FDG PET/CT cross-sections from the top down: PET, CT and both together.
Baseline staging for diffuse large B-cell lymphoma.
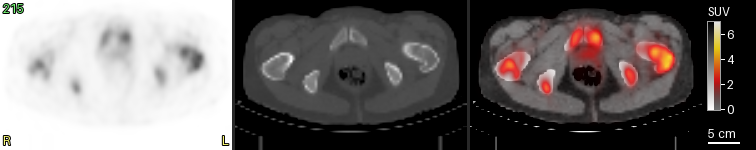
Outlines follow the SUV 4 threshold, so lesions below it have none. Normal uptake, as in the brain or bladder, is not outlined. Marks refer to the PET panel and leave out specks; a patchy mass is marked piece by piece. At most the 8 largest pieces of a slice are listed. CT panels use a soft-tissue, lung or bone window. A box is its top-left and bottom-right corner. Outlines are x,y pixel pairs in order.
Slice 215, pelvis: tumour in bone, on the left, box (192, 55), (202, 68), SUVmax 4.7.
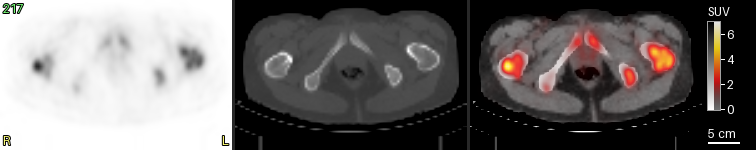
Slice 217, pelvis:
- In bone, on the right, box (35, 63), (42, 70), SUVmax 5.9
- In bone, on the left, box (182, 50), (189, 55), SUVmax 4.6
- In bone, on the left, outline [192,52,192,59,187,63,188,69,193,63,202,65,202,58,196,58], SUVmax 4.5
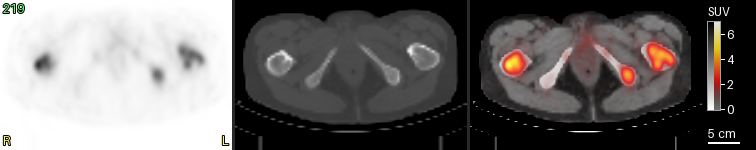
Slice 219, pelvis:
- In bone, on the right, box (35, 58), (47, 70), SUVmax 5.9
- In bone, on the left, box (190, 53), (195, 58), SUVmax 4.4
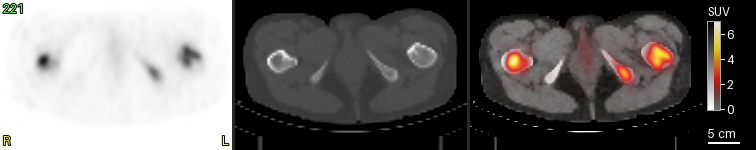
Slice 221, thighs:
- In bone, on the right, box (40, 55), (47, 68), SUVmax 6.6
- In bone, on the left, outline [185,47,185,65,189,65,191,58,201,57], SUVmax 5.2
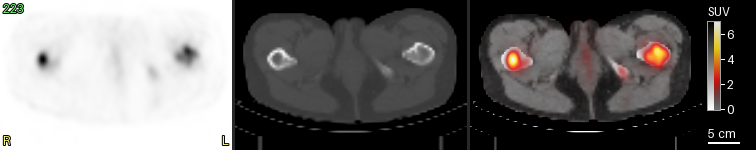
Slice 223, thighs:
- In bone, on the right, box (40, 55), (47, 65), SUVmax 7.2
- In bone, on the left, box (185, 48), (194, 60), SUVmax 6.1
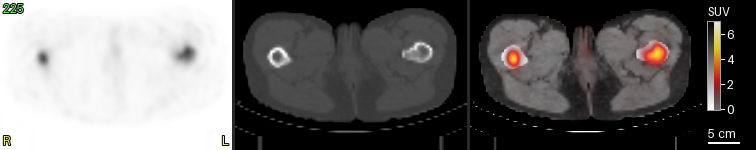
Slice 225, thighs:
- In bone, on the right, box (40, 55), (45, 63), SUVmax 5.0
- In bone, on the left, box (182, 48), (192, 58), SUVmax 5.1
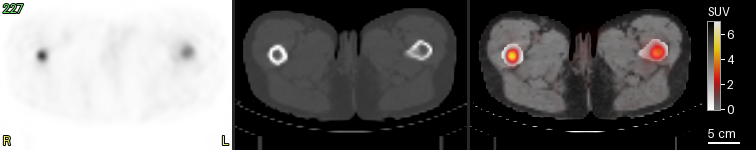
Slice 227, thighs: tumour in bone, on the right, box (40, 53), (45, 60), SUVmax 5.4.
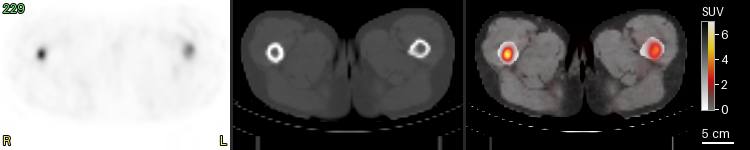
Slice 229, thighs: tumour in bone, on the right, box (38, 50), (45, 58), SUVmax 6.1.
These slices show tumour from the pelvis to the thighs, in bone, on both sides; the highest SUV on them is 7.2.